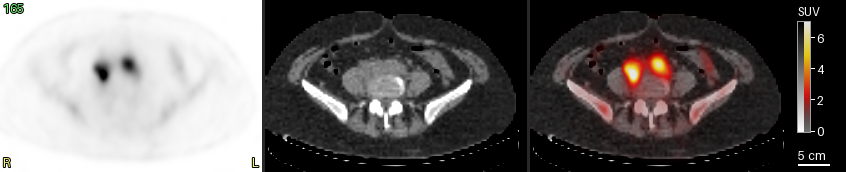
FDG PET/CT cross-sections from the top down: PET, CT and both together.
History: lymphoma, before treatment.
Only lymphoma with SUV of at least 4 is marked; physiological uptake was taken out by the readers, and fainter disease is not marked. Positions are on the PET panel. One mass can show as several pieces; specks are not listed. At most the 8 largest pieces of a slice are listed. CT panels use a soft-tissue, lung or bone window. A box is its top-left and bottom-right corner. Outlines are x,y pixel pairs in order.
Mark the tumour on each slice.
Slice 165, abdomen: tumour on the right, box (95, 65), (110, 82), SUVmax 9.0; near the midline, box (122, 57), (135, 72), SUVmax 6.6.
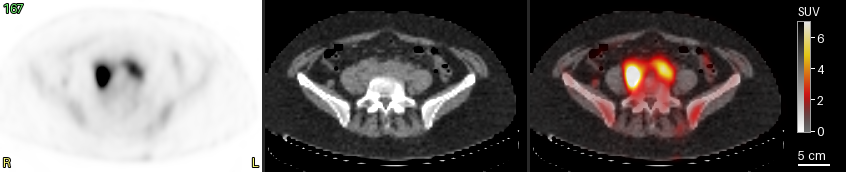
Slice 167, abdomen: tumour on the right, box (95, 65), (112, 90), SUVmax 18.5; near the midline, box (125, 62), (142, 77), SUVmax 6.4.
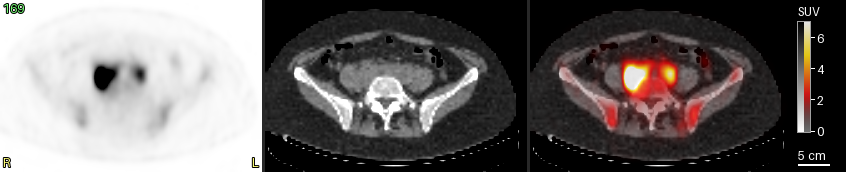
Slice 169, pelvis: tumour on the right, outline [98,65,95,68,95,87,100,92,107,92,107,89,117,79,117,68], SUVmax 21.8; on the left, box (135, 67), (145, 82), SUVmax 6.7.
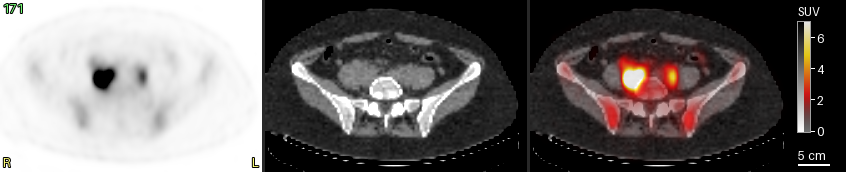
Slice 171, pelvis: tumour on the right, outline [96,67,92,73,92,84,98,90,107,92,115,79,115,68], SUVmax 19.1; on the left, box (140, 72), (145, 82), SUVmax 5.4.
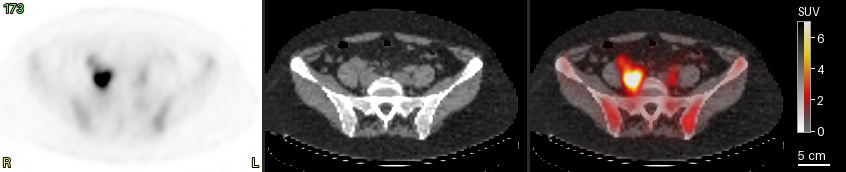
Slice 173, pelvis: tumour on the right, box (92, 70), (112, 90), SUVmax 13.1.
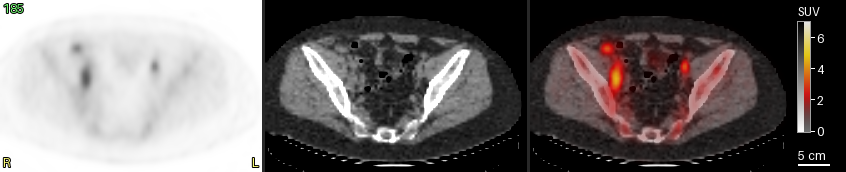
Slice 185, pelvis: tumour on the right, box (82, 73), (90, 85), SUVmax 4.6.
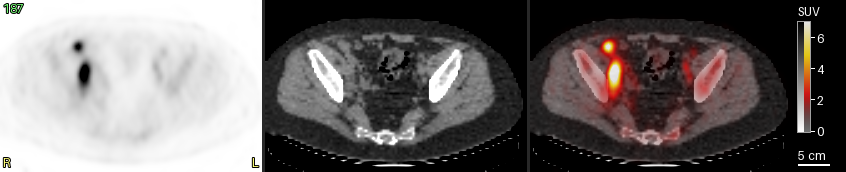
Slice 187, pelvis: tumour on the right, box (77, 62), (90, 87), SUVmax 11.2.
These slices show tumour from the abdomen to the pelvis, on both sides; the highest SUV on them is 21.8.
Tissue diagnosis: follicular lymphoma.